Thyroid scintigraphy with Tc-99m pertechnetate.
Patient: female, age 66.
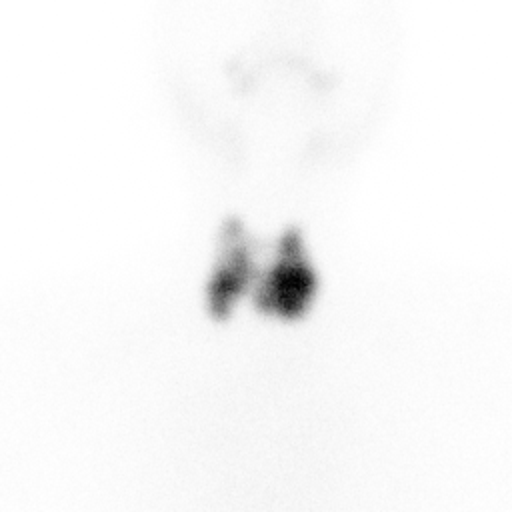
Anterior view.
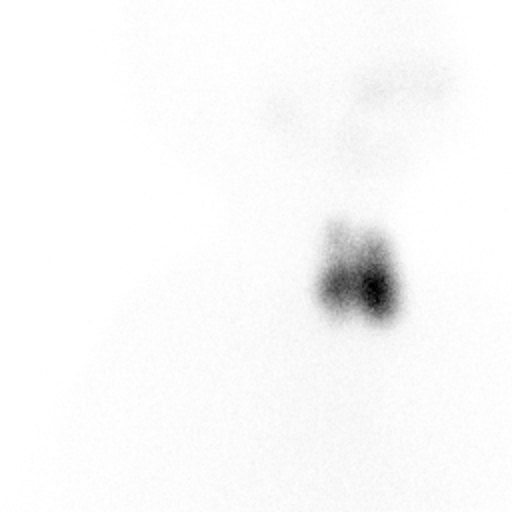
Right anterior oblique view.
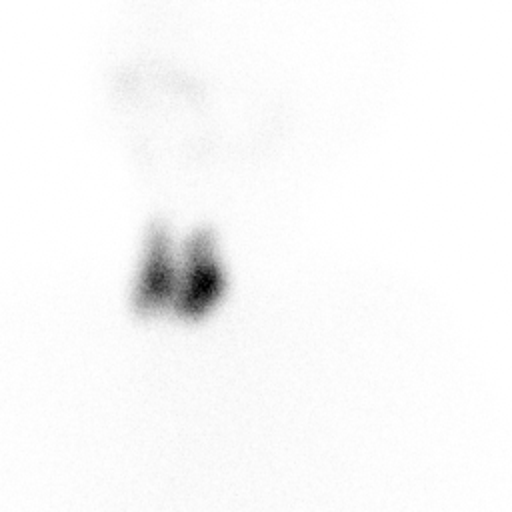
Left anterior oblique view.
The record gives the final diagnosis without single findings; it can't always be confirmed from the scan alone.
The study was read as follows: multinodular goiter.